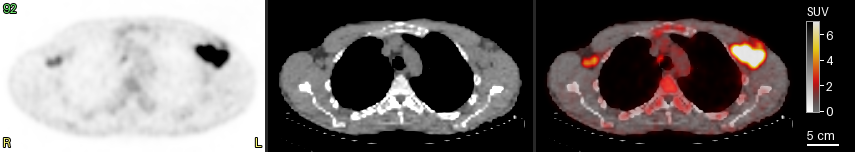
Axial 18F-FDG PET/CT slices; each shows PET in inverted grey, CT and fused PET/CT.
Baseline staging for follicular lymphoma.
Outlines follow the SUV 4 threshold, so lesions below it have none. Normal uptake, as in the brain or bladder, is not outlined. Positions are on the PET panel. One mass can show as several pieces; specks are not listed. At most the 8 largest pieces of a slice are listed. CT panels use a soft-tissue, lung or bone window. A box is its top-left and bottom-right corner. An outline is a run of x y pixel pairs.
Slice 92, chest: tumour in the axilla, on the left, outline 198 45 195 52 205 62 211 62 215 67 222 67 230 57 225 45 225 44 221 50 219 50 215 45, SUVmax 12.6.
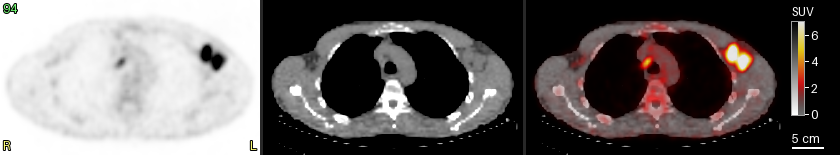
Slice 94, chest: tumour in the mediastinum, on the right, box (118, 60), (125, 65), SUVmax 5.3; in the axilla, on the left, outline 203 45 200 59 204 63 209 63 213 70 219 70 225 58 219 52 214 52 209 45, SUVmax 12.3.
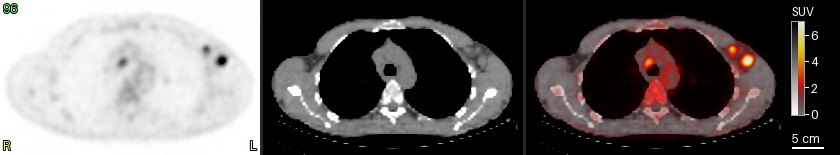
Slice 96, chest: tumour in the mediastinum, on the right, box (120, 60), (125, 65), SUVmax 4.6; in the axilla, on the left, box (205, 47), (210, 52), SUVmax 5.6; in the axilla, on the left, box (217, 55), (228, 65), SUVmax 8.8.
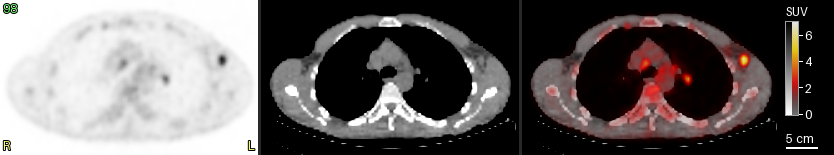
Slice 98, chest: tumour in the axilla, on the left, box (220, 55), (225, 65), SUVmax 6.5.
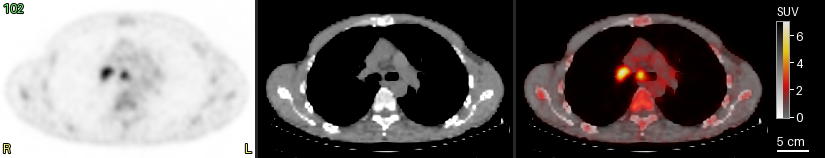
Slice 102, chest: tumour on the right, box (102, 68), (113, 78), SUVmax 6.9; in the mediastinum, near the midline, box (120, 73), (128, 78), SUVmax 5.6.
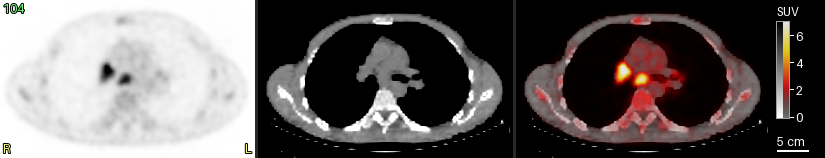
Slice 104, chest: tumour on the right, box (102, 63), (115, 80), SUVmax 8.2; in the mediastinum, near the midline, box (120, 75), (130, 85), SUVmax 6.7.
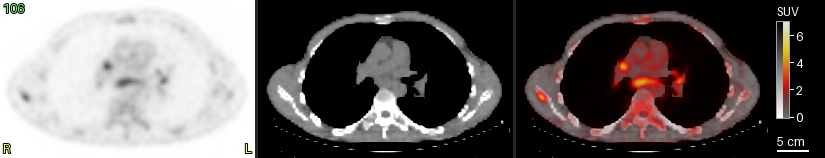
Slice 106, chest: tumour in the mediastinum, near the midline, box (120, 80), (130, 85), SUVmax 4.5.
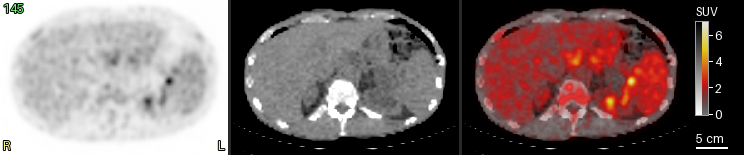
Slice 145, abdomen: tumour in the spleen, box (165, 77), (173, 85), SUVmax 7.4.
These slices show tumour from the chest to the abdomen, mostly in the axilla and the mediastinum, on both sides; the highest SUV on them is 12.6.